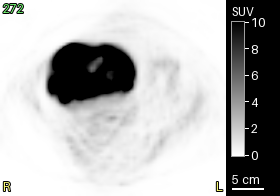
Axial 18F-FDG PET slices in inverted grey.
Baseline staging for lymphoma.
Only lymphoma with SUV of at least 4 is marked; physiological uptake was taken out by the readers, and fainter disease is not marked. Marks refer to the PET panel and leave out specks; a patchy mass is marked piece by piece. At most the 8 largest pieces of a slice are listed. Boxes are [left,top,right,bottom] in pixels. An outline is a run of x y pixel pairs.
Slice 272, pelvis: tumour on both sides of the midline, mainly on the right, outline 68 43 50 57 50 71 47 74 47 93 60 106 89 103 102 96 126 96 133 89 136 64 123 47 115 43, SUVmax 28.1.
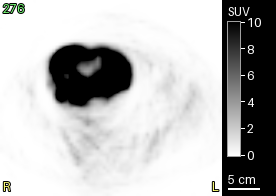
Slice 276, pelvis: tumour on both sides of the midline, mainly on the right, outline 71 43 67 47 60 47 50 57 50 86 57 103 85 110 94 100 108 103 133 85 133 65 125 53 112 47 85 47 82 43, SUVmax 28.9.
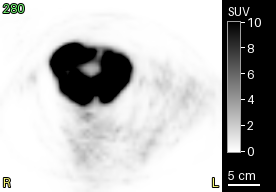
Slice 280, pelvis: tumour on both sides of the midline, mainly on the right, outline 64 43 53 51 50 69 60 85 60 92 83 109 94 103 108 106 133 78 133 64 119 50 112 50 108 46 88 46 85 43, SUVmax 28.7.
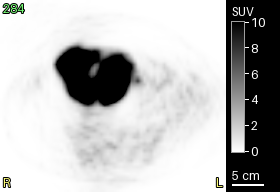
Slice 284, pelvis: tumour on both sides of the midline, mainly on the right, outline 68 46 53 64 57 76 63 81 67 96 81 106 112 106 130 91 131 83 144 82 136 74 136 64 125 53 105 53 102 50 89 50 85 46, SUVmax 26.2.
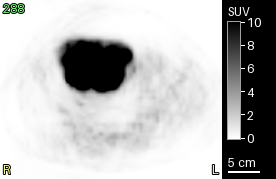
Slice 288, pelvis: tumour on both sides of the midline, mainly on the right, outline 67 40 60 47 60 66 66 85 77 93 115 93 126 82 126 71 130 67 132 66 135 73 136 73 133 51 125 43, SUVmax 29.7.
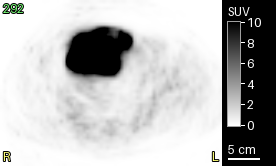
Slice 292, pelvis: tumour on both sides of the midline, mainly on the right, outline 93 27 91 30 80 30 70 37 66 44 66 68 73 76 80 76 84 80 95 76 119 76 126 55 133 48 133 35 119 27, SUVmax 29.5.
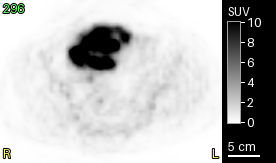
Slice 296, pelvis: tumour on both sides of the midline, outline 94 23 76 38 66 55 77 70 98 70 102 73 104 70 115 70 116 55 129 46 133 35 122 27, SUVmax 25.3.
On these slices: tumour at the level of the pelvis, SUVmax 29.7.
Tissue diagnosis: diffuse large B-cell lymphoma.